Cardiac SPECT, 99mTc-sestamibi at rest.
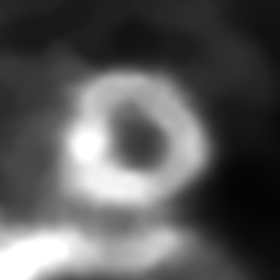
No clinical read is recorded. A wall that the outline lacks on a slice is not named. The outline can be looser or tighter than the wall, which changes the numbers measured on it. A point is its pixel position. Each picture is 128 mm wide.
Apical short-axis slice.
Anterior wall at (x: 129, y: 89), lateral wall at (x: 188, y: 147), inferior wall at (x: 130, y: 193) and septum at (x: 82, y: 147).
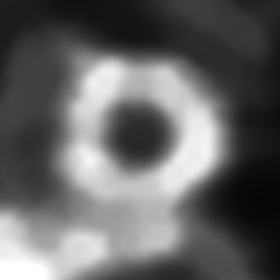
Short axis, mid-ventricle.
Anterior wall at (x: 144, y: 79), lateral wall at (x: 201, y: 141), inferior wall at (x: 144, y: 201) and septum at (x: 82, y: 141).
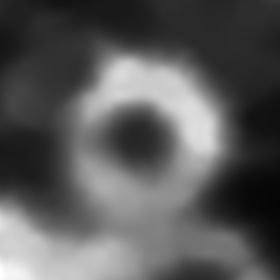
Basal short-axis slice.
Anterior wall at (x: 148, y: 80), lateral wall at (x: 202, y: 140) and inferior wall at (x: 148, y: 203).
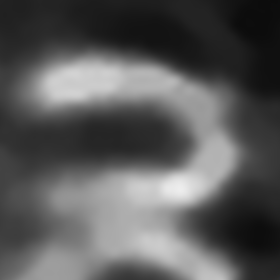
Vertical long axis.
Anterior wall at (x: 133, y: 80), apex at (x: 217, y: 148) and inferior wall at (x: 134, y: 201).
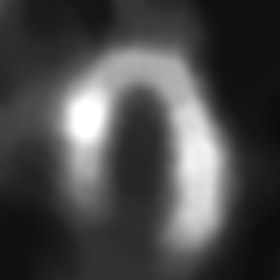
Horizontal long axis.
Apex at (x: 132, y: 65), lateral wall at (x: 200, y: 147) and septum at (x: 82, y: 147).